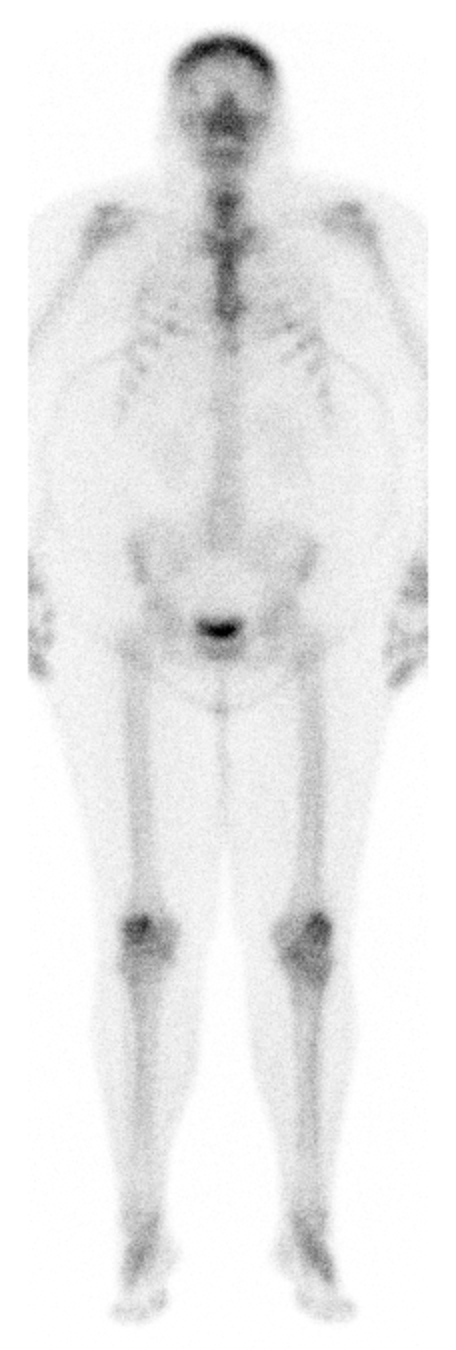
Anterior.
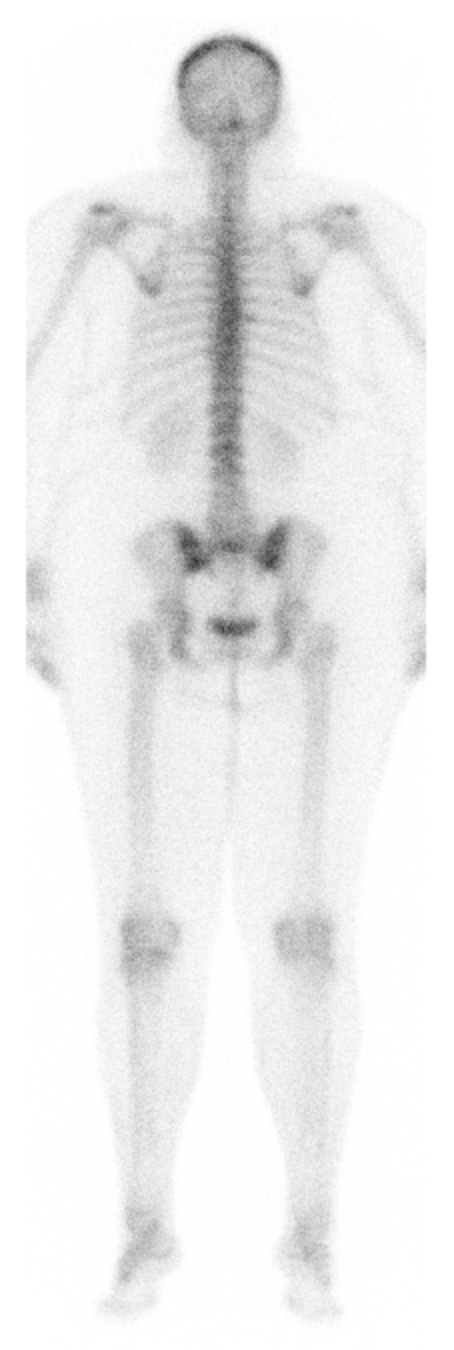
Posterior.
Whole-body bone scintigraphy with Tc-99m MDP.
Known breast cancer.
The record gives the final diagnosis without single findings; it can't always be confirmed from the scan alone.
Diagnosis: no bone metastases.